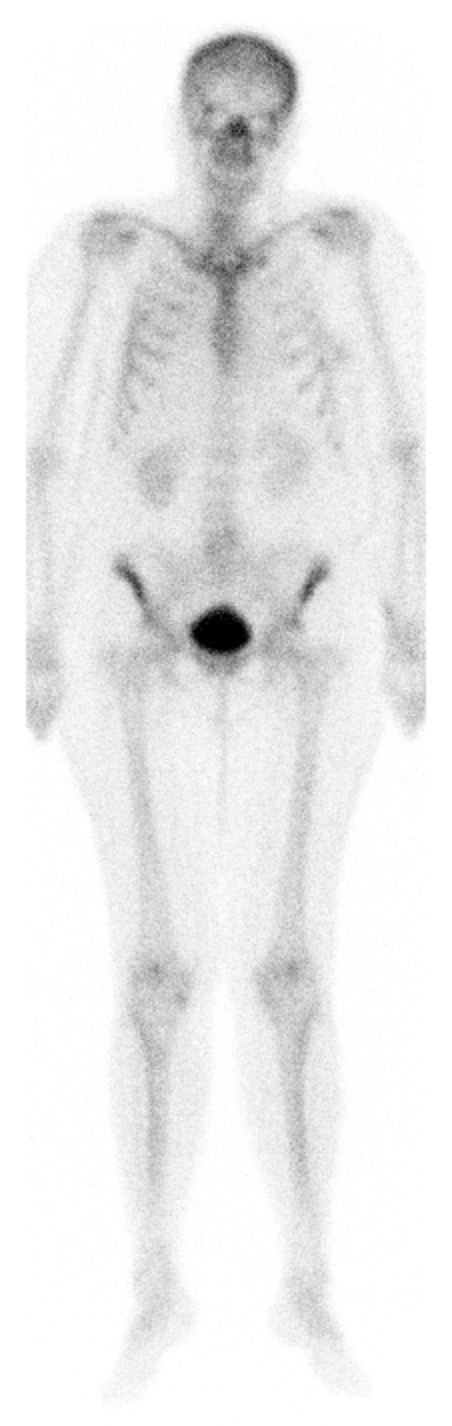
Anterior.
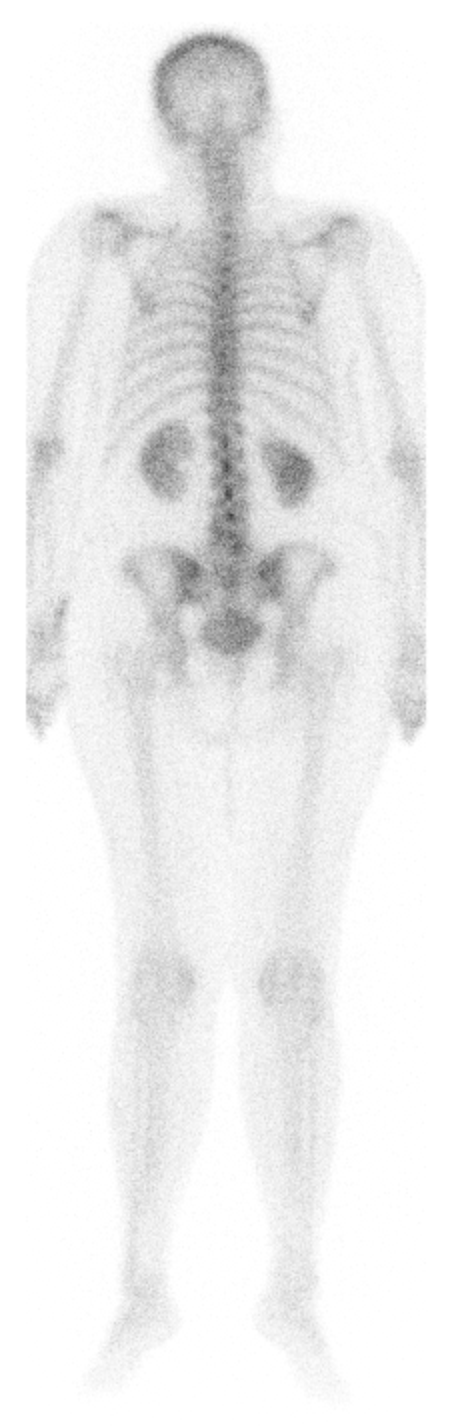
Posterior.
Planar whole-body bone scan, 99mTc-MDP.
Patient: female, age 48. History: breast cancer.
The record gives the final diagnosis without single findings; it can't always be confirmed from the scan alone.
Reported diagnosis: no bone metastases.